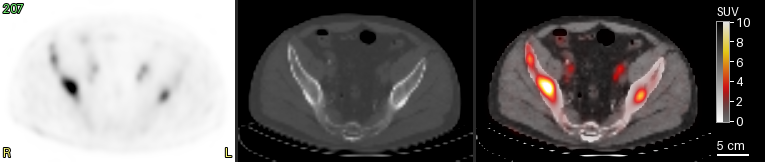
Axial 18F-FDG PET/CT slices; each shows PET in inverted grey, CT and fused PET/CT.
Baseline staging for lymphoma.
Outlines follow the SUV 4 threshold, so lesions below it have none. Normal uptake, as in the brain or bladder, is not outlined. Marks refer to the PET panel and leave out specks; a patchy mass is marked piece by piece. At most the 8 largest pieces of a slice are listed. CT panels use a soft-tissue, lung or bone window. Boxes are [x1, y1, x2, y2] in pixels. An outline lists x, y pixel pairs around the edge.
{"slice": 207, "level": "pelvis", "tumour": [{"place": "in bone, on the right", "box": [52, 55, 58, 62], "suv_max": 5.3}, {"place": "in bone, on the right", "box": [62, 77, 78, 100], "suv_max": 12.8}, {"place": "in bone, on the left", "box": [160, 90, 170, 100], "suv_max": 6.6}]}
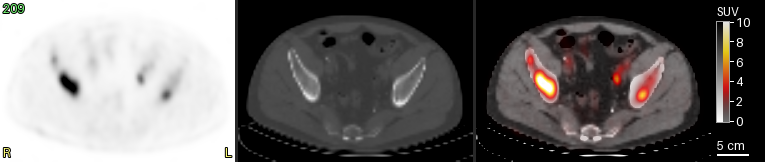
{"slice": 209, "level": "pelvis", "tumour": [{"place": "in bone, on the right", "box": [60, 72, 80, 97], "suv_max": 13.6}, {"place": "in bone, on the left", "box": [162, 90, 170, 100], "suv_max": 6.9}]}
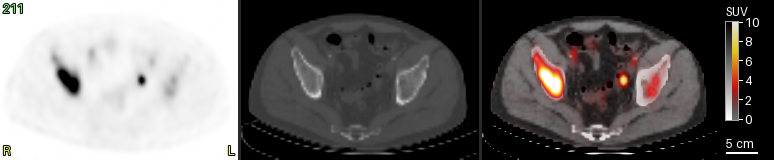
{"slice": 211, "level": "pelvis", "tumour": [{"place": "in bone, on the right", "outline": [58, 63, 55, 74, 68, 95, 75, 97, 80, 92, 78, 73, 71, 72, 65, 65], "suv_max": 15.6}]}
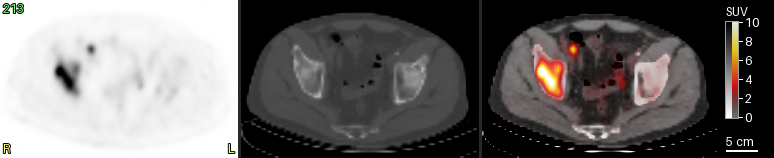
{"slice": 213, "level": "pelvis", "tumour": [{"place": "in bone, on the right", "outline": [62, 60, 55, 66, 55, 77, 68, 93, 77, 95, 80, 66, 76, 63, 69, 67], "suv_max": 12.3}]}
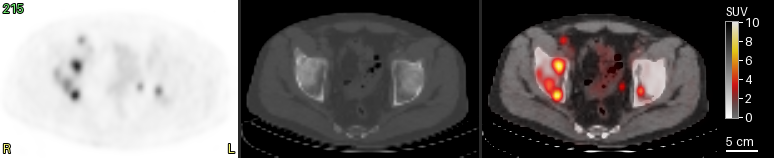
{"slice": 215, "level": "pelvis", "tumour": [{"place": "in bone, on the right", "box": [65, 80, 70, 90], "suv_max": 4.4}, {"place": "in bone, on the right", "box": [70, 60, 83, 73], "suv_max": 8.5}, {"place": "in bone, on the right", "box": [70, 90, 80, 100], "suv_max": 7.9}]}
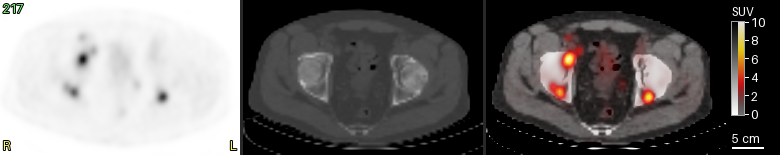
{"slice": 217, "level": "pelvis", "tumour": [{"place": "in bone, on the right", "box": [70, 87, 78, 97], "suv_max": 6.3}, {"place": "in bone, on the right", "box": [77, 52, 88, 67], "suv_max": 9.7}, {"place": "in bone, on the left", "box": [157, 92, 168, 103], "suv_max": 7.9}]}
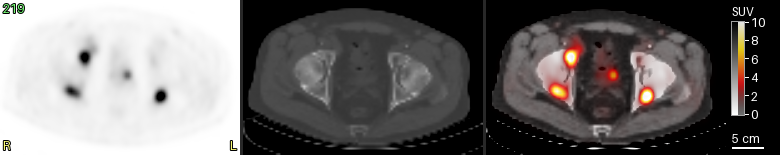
{"slice": 219, "level": "pelvis", "tumour": [{"place": "in bone, on the right", "box": [65, 85, 80, 98], "suv_max": 10.0}, {"place": "in bone, on the right", "box": [77, 50, 93, 65], "suv_max": 13.5}, {"place": "in bone, on the left", "box": [155, 88, 168, 103], "suv_max": 16.0}]}
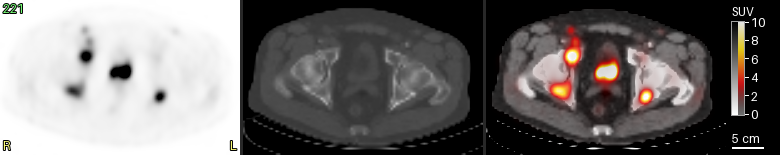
{"slice": 221, "level": "pelvis", "tumour": [{"place": "in bone, on the right", "box": [65, 85, 83, 98], "suv_max": 8.8}, {"place": "in bone, on the right", "box": [80, 47, 93, 65], "suv_max": 14.9}, {"place": "in bone, on the left", "box": [155, 90, 165, 103], "suv_max": 11.9}]}
These slices show tumour at the level of the pelvis, in bone, on both sides; the highest SUV on them is 16.0.
Tissue diagnosis: diffuse large B-cell lymphoma.